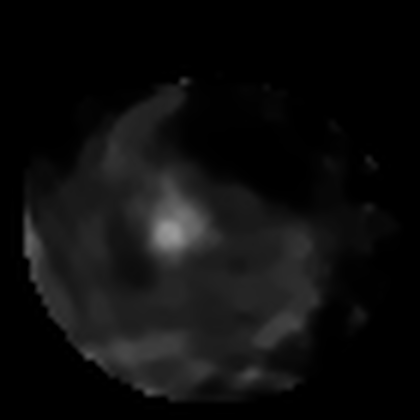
Myocardial perfusion SPECT with Tc-99m sestamibi.
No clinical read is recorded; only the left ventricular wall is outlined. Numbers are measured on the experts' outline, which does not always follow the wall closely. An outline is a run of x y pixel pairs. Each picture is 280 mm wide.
The front of the chest is at the top and the patient's left on the right.
Transaxial slice 1 of 7, from the top down, 12 mm apart.
Wall outline 160 222 183 223 185 236 176 245 165 245 156 236.
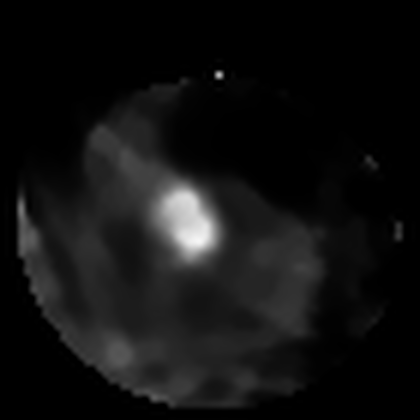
Slice 2.
Wall outline 177 186 191 188 215 219 215 247 200 257 186 255 156 218 163 194.
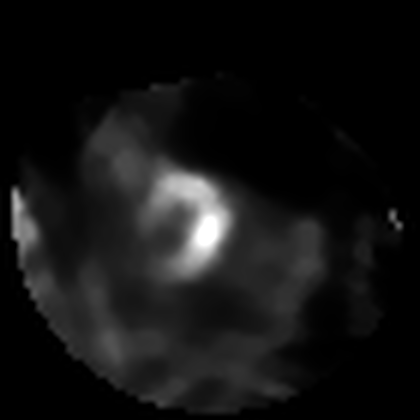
Slice 3.
Wall outline 165 174 200 174 221 190 221 200 227 207 227 236 219 251 200 269 184 269 180 265 180 255 186 248 186 225 192 213 182 203 157 201 156 183.
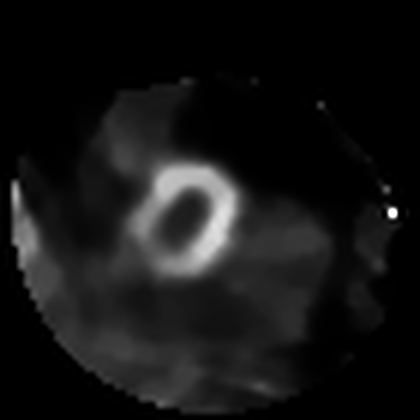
Slice 4.
Wall outline 177 162 206 162 233 189 233 224 227 231 227 248 200 269 166 269 162 265 164 259 179 256 210 218 210 201 194 185 162 205 147 232 136 233 132 229 156 188 157 170.
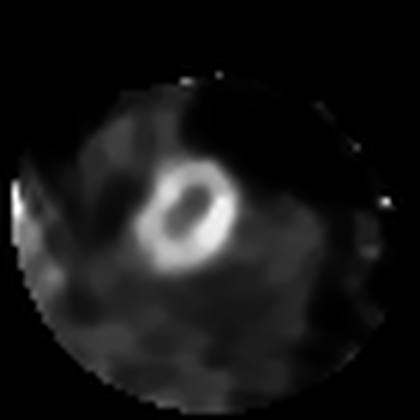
Slice 5.
Wall outline 177 162 215 164 227 177 239 201 239 212 227 242 209 261 195 263 188 269 159 269 138 242 138 213 150 200 158 174; cavity 195 186 203 188 209 200 175 231 168 219 176 204.
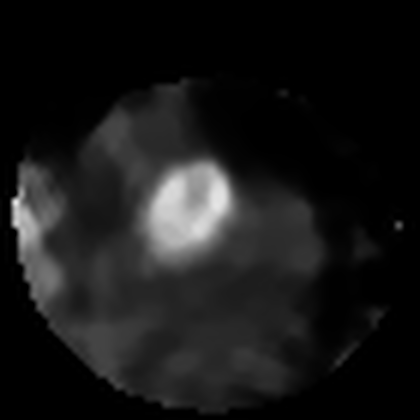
Slice 6.
Wall outline 195 162 212 162 225 174 227 188 233 195 233 212 200 251 188 257 160 257 144 230 150 195 168 170 188 168.
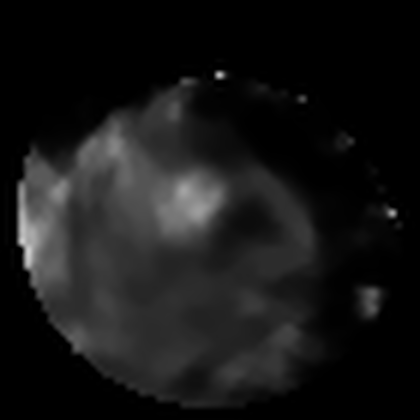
Slice 7.
Wall outline 178 180 194 180 214 194 215 206 200 221 183 221 174 212 174 184.
Volume of the experts' 3D outline of the wall: 153 mL.